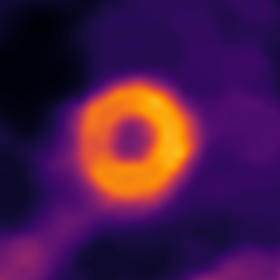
Cardiac SPECT, 99mTc-sestamibi at rest.
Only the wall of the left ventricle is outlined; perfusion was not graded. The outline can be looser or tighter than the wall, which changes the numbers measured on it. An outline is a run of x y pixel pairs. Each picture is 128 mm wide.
On short-axis slices the anterior wall is at the top and the septum on the left; the apex points right on the vertical and up on the horizontal long axis.
Short axis, apical third.
Wall outline 126 78 152 78 173 89 185 110 196 119 198 146 191 168 164 197 147 199 135 208 111 208 88 186 73 164 76 145 72 121 79 107; cavity 131 126 137 128 141 137 131 149 124 150 124 137.
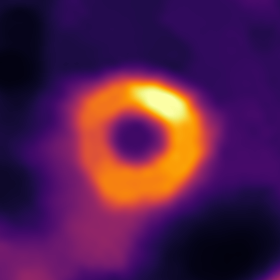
Short axis, mid-ventricle.
Wall outline 122 73 149 73 162 81 182 83 199 106 210 113 218 130 212 153 198 178 166 211 126 212 101 200 83 188 70 158 69 115 75 96 95 82 108 81; cavity 126 119 139 119 153 128 155 144 146 155 128 156 116 147 114 131.
Mean counts as a share of the ventricle's peak: anterior wall 72%, lateral wall 64%, inferior wall 62% and septum 53%.
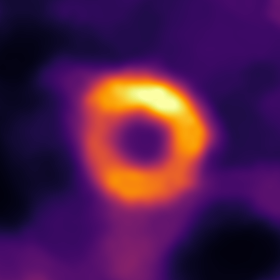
Short axis, basal third.
Wall outline 128 68 146 68 158 76 173 77 185 87 207 115 215 143 202 156 185 196 169 206 132 207 119 213 87 174 79 153 78 110 91 78 117 76; cavity 126 123 152 123 160 128 166 146 156 159 134 159 116 145 116 132.
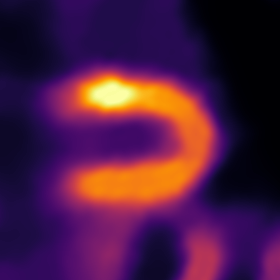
Vertical long axis.
Wall outline 94 68 170 79 196 96 211 115 211 162 194 188 174 196 161 210 146 214 106 205 85 209 62 191 63 178 69 171 95 161 112 164 143 154 155 156 169 138 164 124 147 115 122 122 91 122 50 108 47 98 58 82.
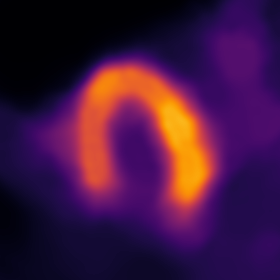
Horizontal long-axis slice.
Wall outline 121 61 143 65 187 91 211 136 219 161 215 183 180 224 170 219 161 199 167 186 165 158 149 128 148 117 134 107 127 108 111 128 114 182 102 194 87 195 80 189 78 165 71 156 69 124 79 96 95 75.
Volume of the experts' 3D outline of the wall: 161 mL.